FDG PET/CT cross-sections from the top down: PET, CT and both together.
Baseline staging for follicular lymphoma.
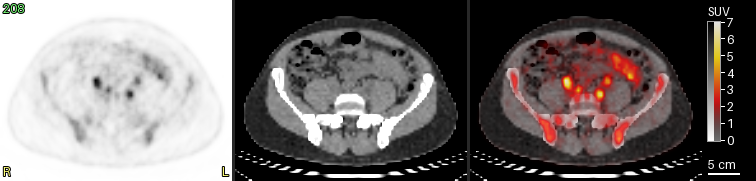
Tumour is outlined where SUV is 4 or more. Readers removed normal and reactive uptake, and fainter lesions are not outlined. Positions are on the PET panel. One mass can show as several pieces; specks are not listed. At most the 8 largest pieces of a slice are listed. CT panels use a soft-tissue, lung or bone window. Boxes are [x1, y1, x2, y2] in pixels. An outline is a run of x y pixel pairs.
Slice 208, pelvis: tumour on the right, box [94, 77, 102, 89], SUVmax 7.0; on the left, box [127, 92, 133, 97], SUVmax 6.0.
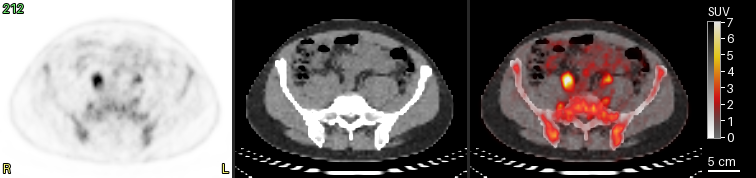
Slice 212, pelvis: tumour on the right, box [92, 74, 102, 86], SUVmax 8.1.
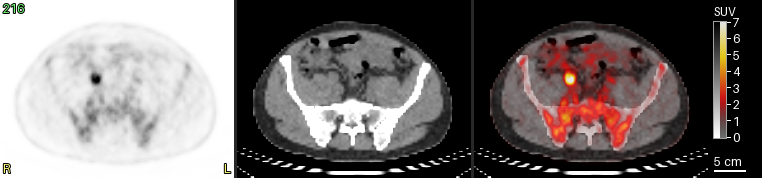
Slice 216, pelvis: tumour on the right, box [92, 74, 102, 84], SUVmax 10.9.
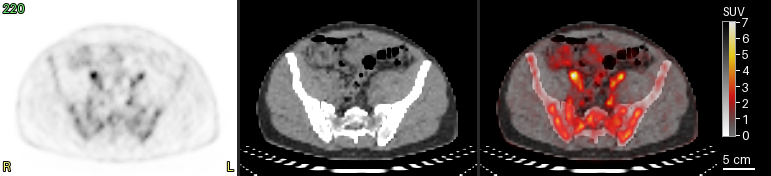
Slice 220, pelvis: tumour on the right, box [92, 71, 97, 79], SUVmax 8.4; on the left, box [138, 74, 143, 79], SUVmax 5.6.
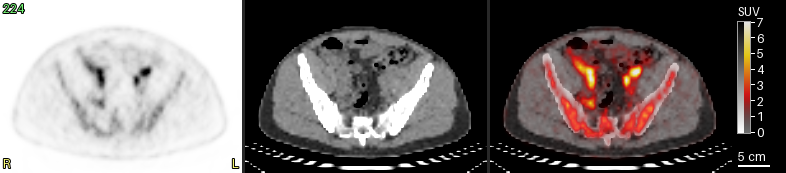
Slice 224, pelvis: tumour on the right, outline 89 63 89 71 97 76 99 86 103 88 104 69 96 69, SUVmax 7.5; on the left, outline 149 65 146 69 140 69 140 75 135 77 135 86 140 84 141 76 147 76 150 73 149 66, SUVmax 8.0.
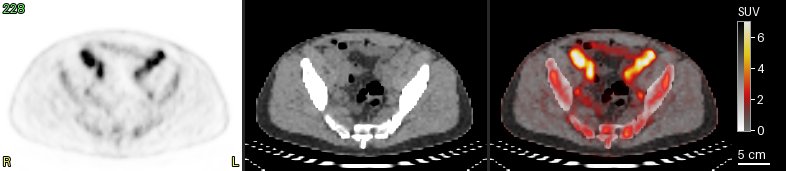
Slice 228, pelvis: tumour on the right, outline 84 49 82 59 84 63 90 69 94 66 97 68 97 76 100 79 104 76 104 64, SUVmax 9.8; on the left, outline 156 51 155 55 145 62 141 69 135 72 136 77 158 66 166 58 162 51, SUVmax 10.2.
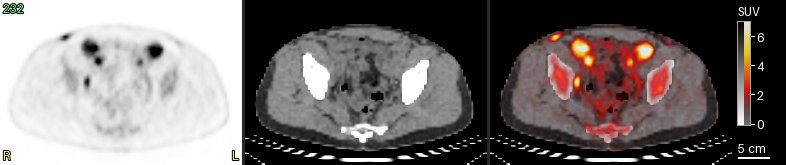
Slice 232, pelvis: tumour on the right, box [61, 36, 69, 41], SUVmax 7.3; on the right, outline 84 41 82 48 84 53 87 56 93 56 94 63 101 66 102 59 94 55 99 51 99 46 91 41, SUVmax 9.2; on the right, box [84, 76, 89, 86], SUVmax 6.8; on the left, box [138, 61, 142, 66], SUVmax 5.4; on the left, box [148, 43, 163, 58], SUVmax 8.4.
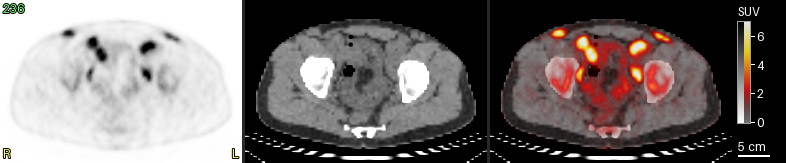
Slice 236, pelvis: tumour on the right, box [64, 31, 74, 36], SUVmax 6.8; on the right, outline 90 38 87 46 97 53 100 61 107 61 107 54 99 46 99 41, SUVmax 9.6; on the right, box [87, 69, 92, 79], SUVmax 6.8; on the left, box [140, 41, 155, 53], SUVmax 8.8; on the left, box [143, 69, 150, 81], SUVmax 8.4; on the left, box [166, 33, 178, 41], SUVmax 5.7.
On these slices: tumour at the level of the pelvis, on both sides, SUVmax 10.9.